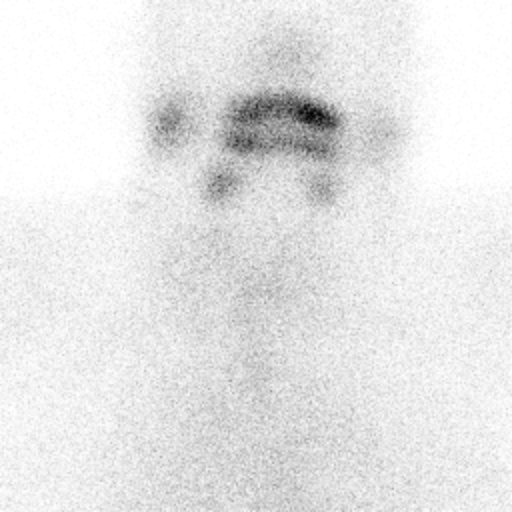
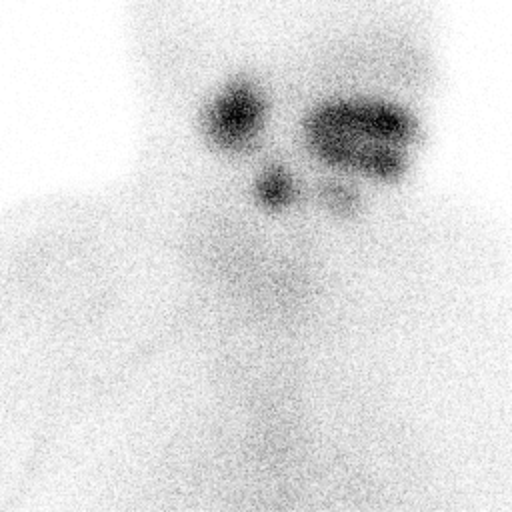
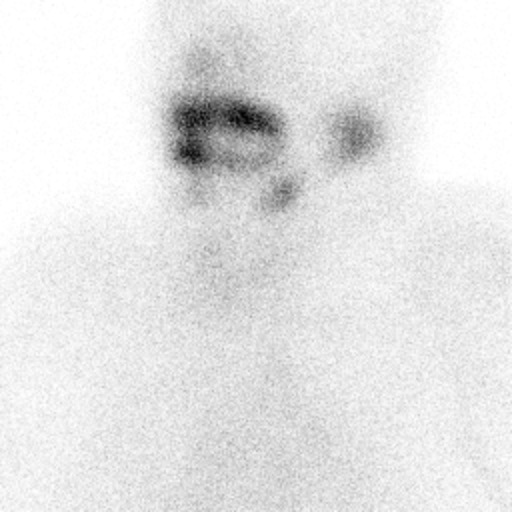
Thyroid scan on a gamma camera (technetium-99m pertechnetate).
Anterior, right anterior oblique and left anterior oblique views.
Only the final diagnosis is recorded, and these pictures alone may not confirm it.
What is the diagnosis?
Subacute (de Quervain) thyroiditis.